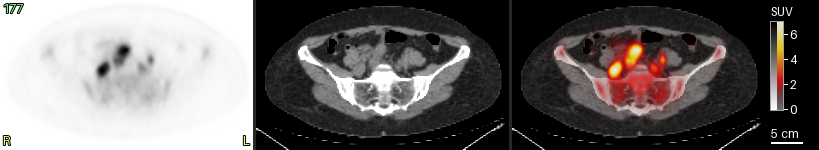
PET/CT with FDG, axial slices, top to bottom.
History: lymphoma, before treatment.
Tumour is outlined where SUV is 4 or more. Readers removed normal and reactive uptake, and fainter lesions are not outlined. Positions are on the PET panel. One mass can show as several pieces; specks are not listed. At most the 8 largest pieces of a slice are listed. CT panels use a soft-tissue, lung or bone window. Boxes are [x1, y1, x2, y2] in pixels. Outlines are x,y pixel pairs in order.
Slice 177, pelvis:
- On the right, box [97, 63, 109, 77], SUVmax 7.0
- Near the midline, box [115, 46, 130, 65], SUVmax 7.2
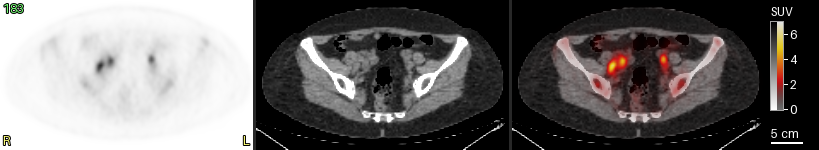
Slice 183, pelvis:
- On the right, box [97, 63, 103, 70], SUVmax 5.9
- On the right, box [109, 58, 113, 65], SUVmax 4.8
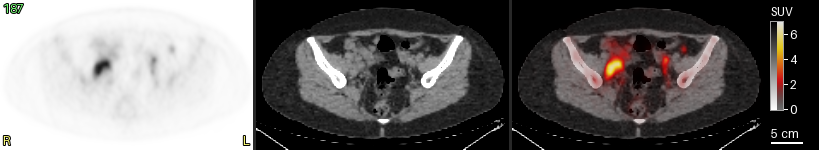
Slice 187, pelvis: tumour on the right, box [94, 60, 109, 75], SUVmax 6.4.
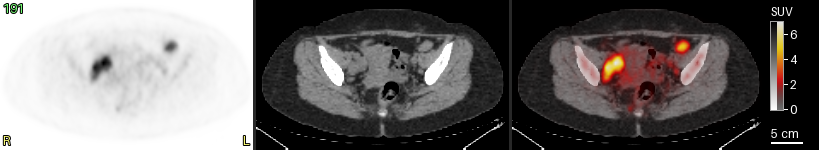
Slice 191, pelvis:
- On the right, outline [104,57,92,66,94,79,102,70,108,70,111,67,111,60,108,57], SUVmax 7.0
- On the left, box [166, 43, 174, 50], SUVmax 4.9
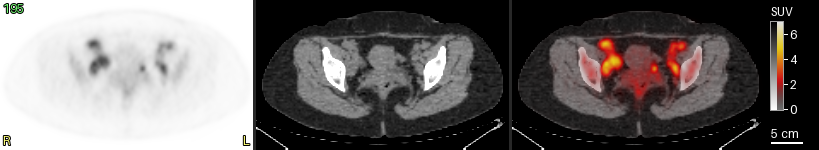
Slice 195, pelvis:
- On the right, box [91, 41, 97, 46], SUVmax 4.9
- On the right, outline [99,57,96,62,92,62,91,69,93,72,99,65,106,65,108,63,106,58], SUVmax 5.1
- On the left, box [161, 65, 166, 70], SUVmax 4.8
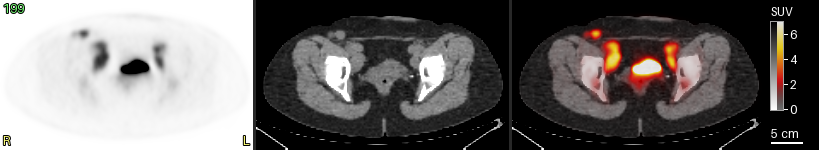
Slice 199, pelvis:
- In the groin or lower iliac region, on the right, box [80, 31, 87, 36], SUVmax 4.9
- In the groin or lower iliac region, on the right, outline [99,43,97,46,101,52,94,60,94,67,98,69,106,63,108,59,106,46], SUVmax 5.8
- On the left, box [156, 57, 162, 67], SUVmax 5.3
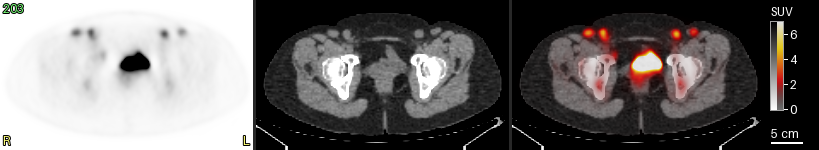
Slice 203, pelvis:
- In the groin or lower iliac region, on the right, box [89, 31, 92, 36], SUVmax 4.6
- In the groin or lower iliac region, on the left, box [162, 32, 166, 36], SUVmax 4.8
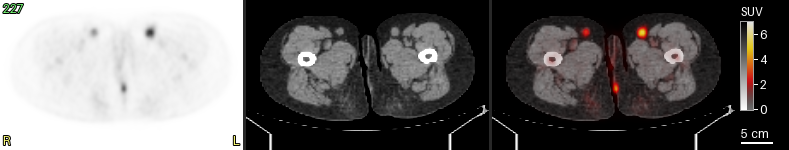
Slice 227, thighs: tumour in the groin or lower iliac region, on the left, box [147, 29, 154, 36], SUVmax 5.4.
These slices show tumour from the pelvis to the thighs, partly in the groin or lower iliac region, on both sides; the highest SUV on them is 7.2.
Histology: follicular lymphoma.